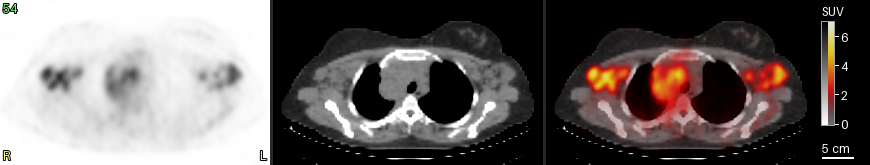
PET/CT with FDG, axial slices, top to bottom.
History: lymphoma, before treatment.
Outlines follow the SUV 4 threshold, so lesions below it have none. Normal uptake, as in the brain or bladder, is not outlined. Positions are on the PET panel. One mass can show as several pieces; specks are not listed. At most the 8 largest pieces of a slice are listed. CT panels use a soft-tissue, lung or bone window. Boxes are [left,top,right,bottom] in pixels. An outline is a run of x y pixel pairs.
Slice 54, chest:
- In the axilla, on the right, box [42,70,53,80], SUVmax 5.5
- In the axilla, on the right, outline 59 72 50 83 51 89 59 83 68 87 69 87 65 73, SUVmax 5.7
- In the mediastinum, on the right, box [110,85,115,90], SUVmax 4.4
- In the mediastinum, near the midline, outline 132 70 125 73 122 83 123 83 129 78 134 80 139 75, SUVmax 4.9
- In the axilla, on the left, box [230,67,238,82], SUVmax 4.8
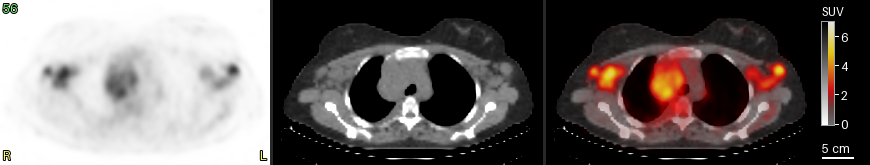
Slice 56, chest:
- In the axilla, on the right, box [55,67,70,85], SUVmax 5.7
- In the mediastinum, on the right, box [107,78,125,98], SUVmax 5.0
- In the mediastinum, near the midline, box [130,77,135,85], SUVmax 4.3
- In the axilla, on the left, box [230,65,238,75], SUVmax 5.5
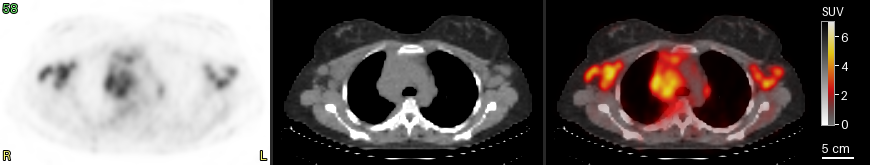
Slice 58, chest:
- In the axilla, on the right, box [40,68,50,78], SUVmax 4.7
- In the axilla, on the right, box [58,67,70,80], SUVmax 5.4
- In the mediastinum, on the right, outline 124 72 118 79 111 74 105 83 108 90 115 89 115 94 120 99 130 87 130 78 126 77, SUVmax 5.3
- In the axilla, on the left, box [217,80,225,88], SUVmax 4.8
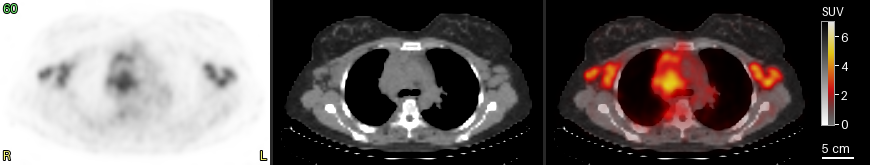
Slice 60, chest:
- In the mediastinum, on the right, box [115,72,133,90], SUVmax 5.2
- In the axilla, on the left, box [220,80,225,85], SUVmax 4.6
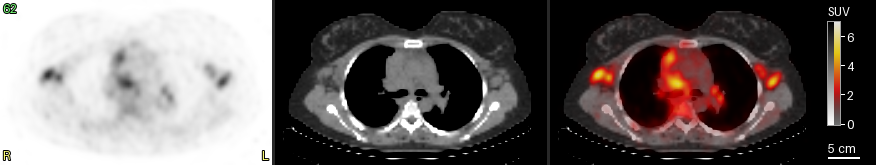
Slice 62, chest:
- In the axilla, on the right, box [45,70,55,80], SUVmax 5.8
- On the right, box [117,55,122,60], SUVmax 4.6
- In the mediastinum, on the right, box [120,77,132,88], SUVmax 5.5
- In the axilla, on the left, box [220,77,227,85], SUVmax 5.1
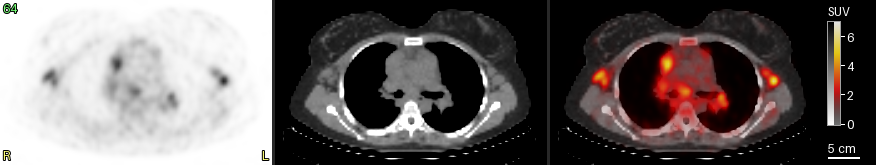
Slice 64, chest:
- In the axilla, on the right, box [45,73,52,80], SUVmax 4.8
- On the right, box [115,60,122,70], SUVmax 5.3
- In the axilla, on the left, box [220,77,227,85], SUVmax 6.1
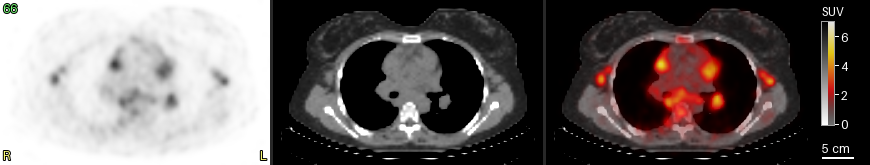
Slice 66, chest:
- In the axilla, on the right, box [53,77,58,82], SUVmax 4.3
- On the right, box [112,60,120,70], SUVmax 5.5
- On the left, box [167,95,175,103], SUVmax 4.8
These slices show tumour at the level of the chest, mostly in the mediastinum and the axilla, on both sides; the highest SUV on them is 6.1.
Histology: Hodgkin lymphoma.